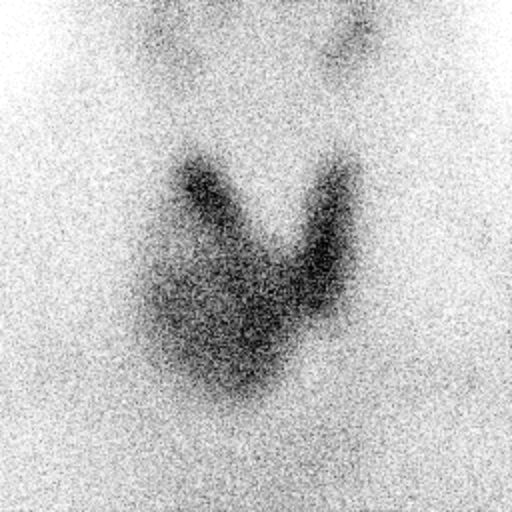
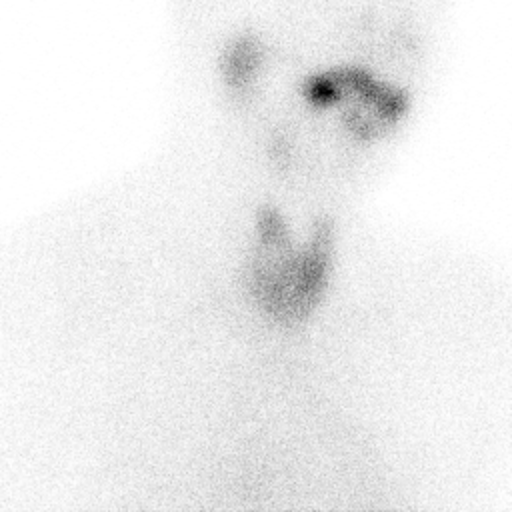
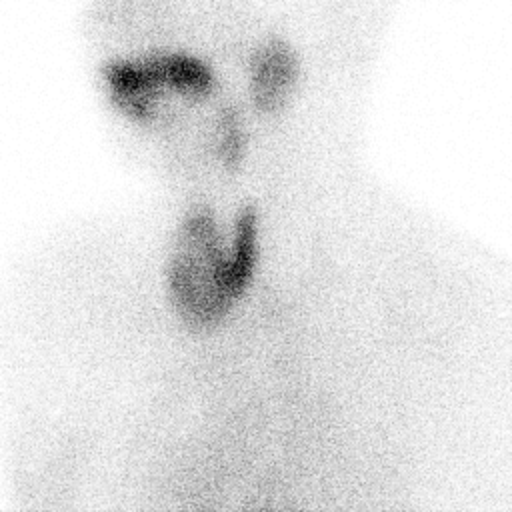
Thyroid scintigraphy with Tc-99m pertechnetate.
Anterior, right anterior oblique and left anterior oblique views.
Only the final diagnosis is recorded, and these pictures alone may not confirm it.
The study was read as follows: multinodular goiter.